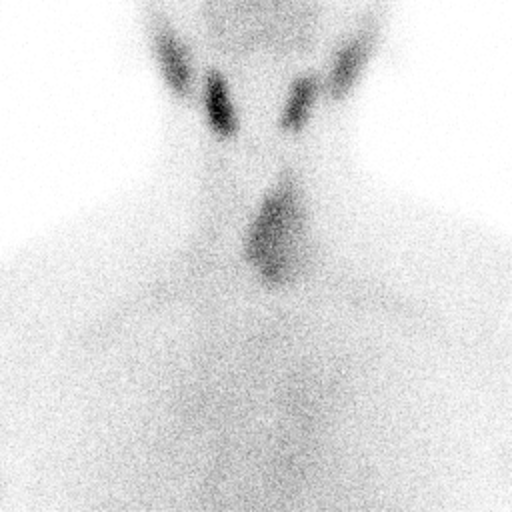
Anterior projection.
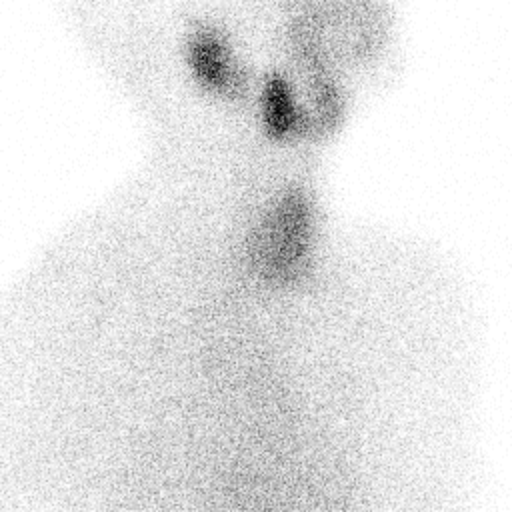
Right anterior oblique (RAO) projection.
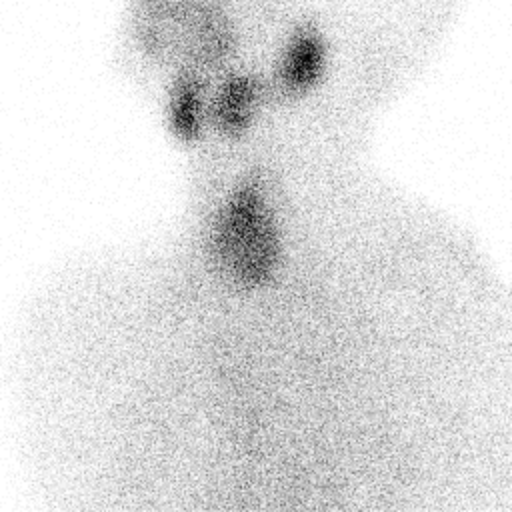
Left anterior oblique (LAO) projection.
Thyroid scintigraphy with Tc-99m pertechnetate.
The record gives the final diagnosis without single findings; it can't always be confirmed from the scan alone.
Conclusion: multinodular goiter.